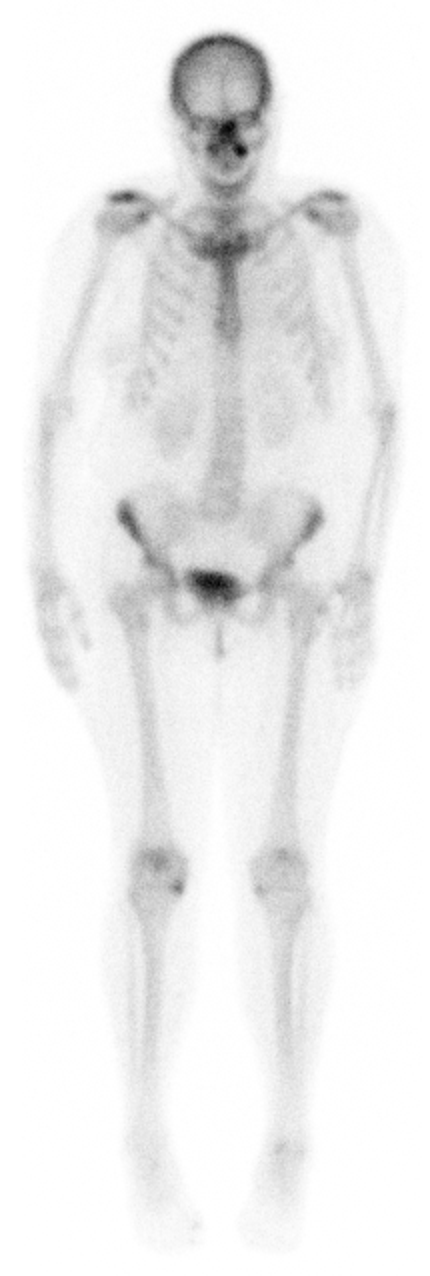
Anterior.
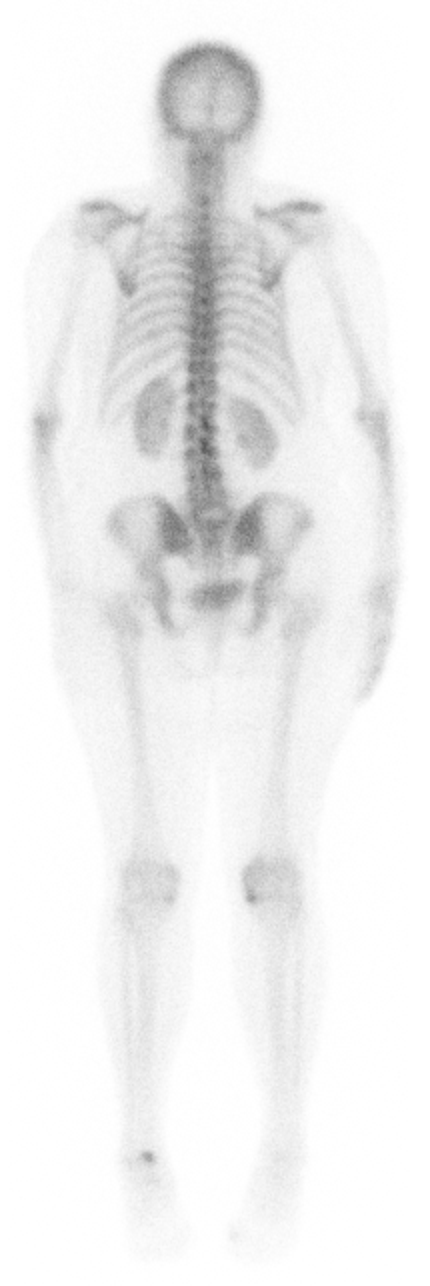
Posterior.
Planar whole-body bone scan, 99mTc-MDP.
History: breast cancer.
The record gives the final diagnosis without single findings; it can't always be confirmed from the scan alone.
Conclusion: no bone metastases.